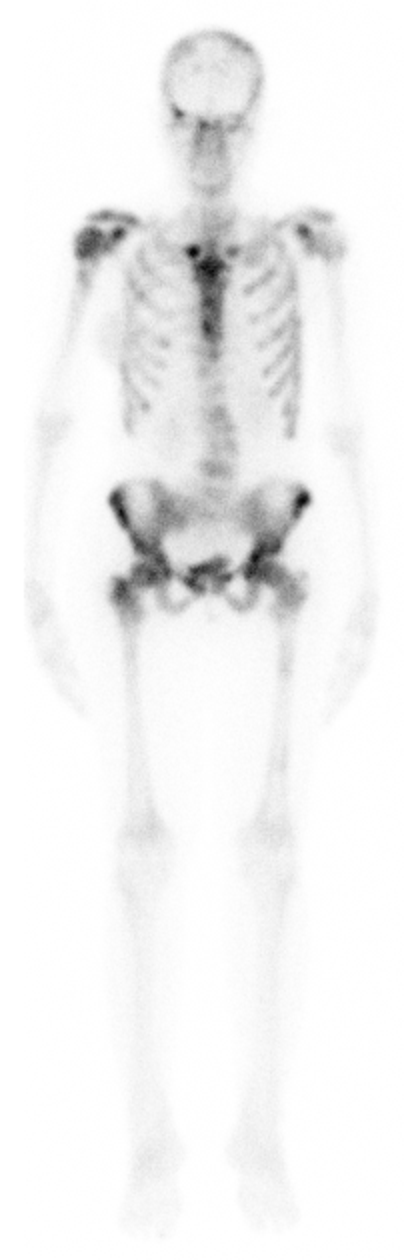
Anterior projection.
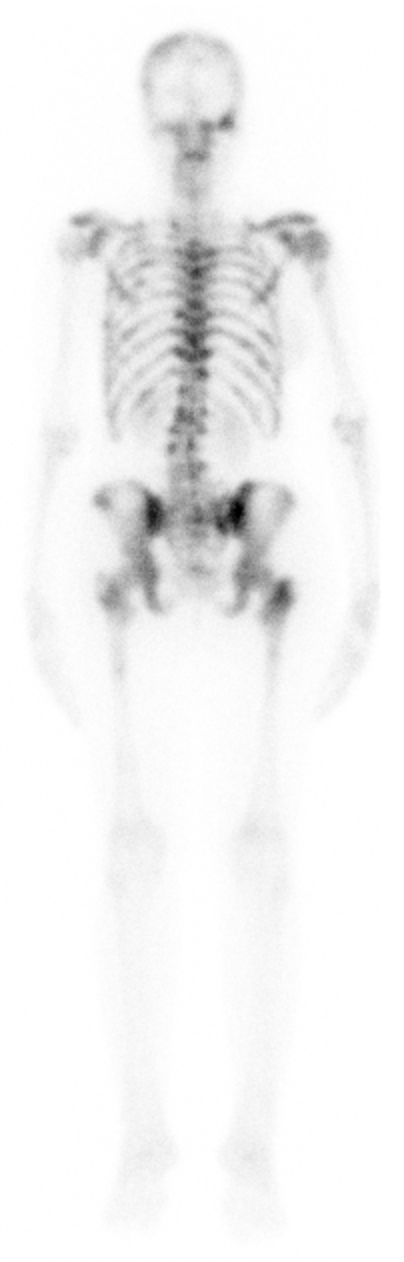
Posterior projection.
Whole-body Tc-99m MDP bone scan.
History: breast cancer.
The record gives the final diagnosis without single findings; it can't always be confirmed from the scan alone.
Conclusion: bone metastases.